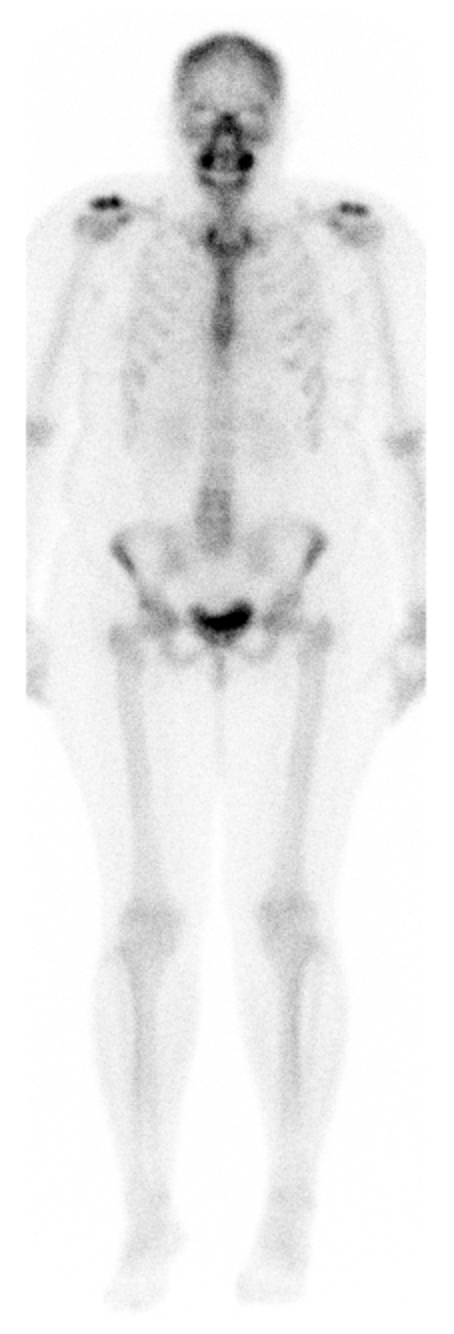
Anterior view.
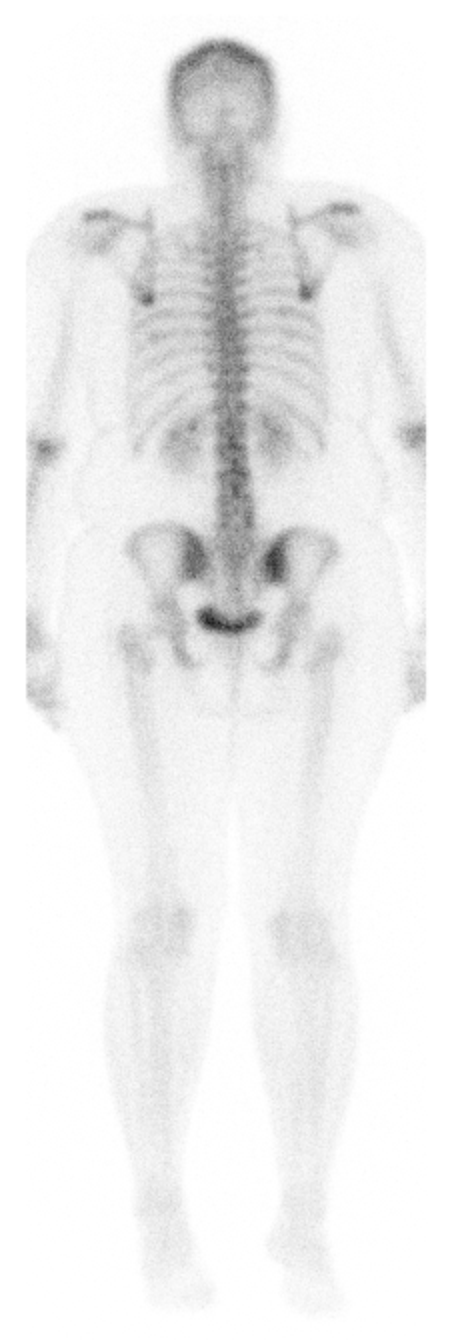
Posterior view.
Planar whole-body bone scan, 99mTc-MDP.
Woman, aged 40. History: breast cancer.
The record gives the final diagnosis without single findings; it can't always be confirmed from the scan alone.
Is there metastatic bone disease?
No bone metastases.